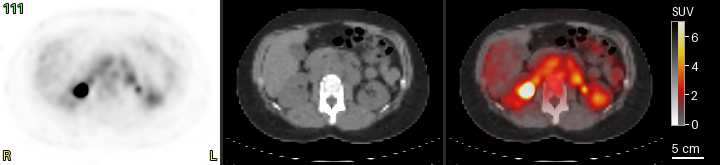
FDG PET/CT cross-sections from the top down: PET, CT and both together.
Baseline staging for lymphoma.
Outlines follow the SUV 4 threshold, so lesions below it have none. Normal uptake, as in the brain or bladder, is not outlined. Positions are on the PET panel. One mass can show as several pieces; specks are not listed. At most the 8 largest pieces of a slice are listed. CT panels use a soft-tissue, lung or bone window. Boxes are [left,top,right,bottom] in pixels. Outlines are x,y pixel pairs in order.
Slice 111, abdomen: tumour on the left, box [127,75,135,83], SUVmax 4.8.
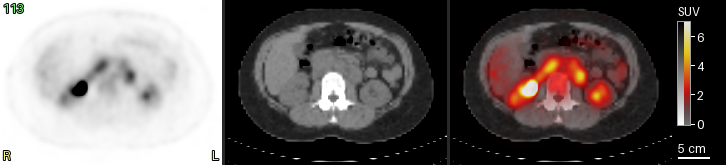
Slice 113, abdomen:
- On the right, box [95,60,107,73], SUVmax 5.2
- On the left, box [127,70,135,83], SUVmax 5.7
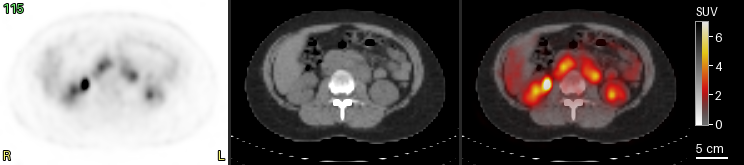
Slice 115, abdomen:
- On the right, box [98,62,108,70], SUVmax 5.0
- On the left, box [130,72,135,80], SUVmax 4.9
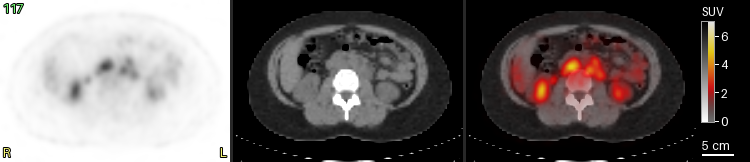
Slice 117, abdomen: tumour near the midline, box [102,62,110,70], SUVmax 5.1.
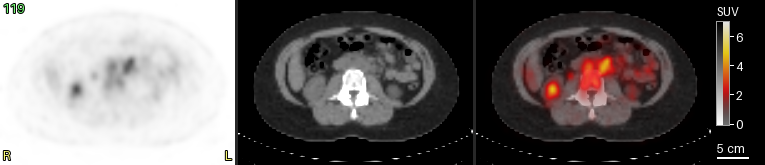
Slice 119, abdomen: tumour on the left, box [125,60,133,72], SUVmax 4.6.
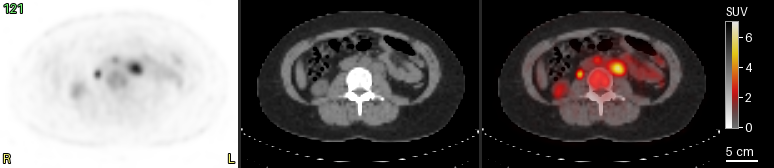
Slice 121, abdomen: tumour on the left, box [130,63,140,73], SUVmax 6.2.
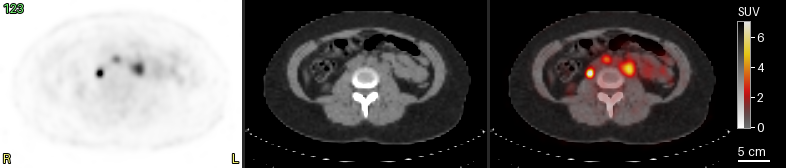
Slice 123, abdomen: tumour on the left, box [135,65,142,73], SUVmax 5.7.
These slices show tumour at the level of the abdomen, on both sides; the highest SUV on them is 6.2.
Tissue diagnosis: Hodgkin lymphoma.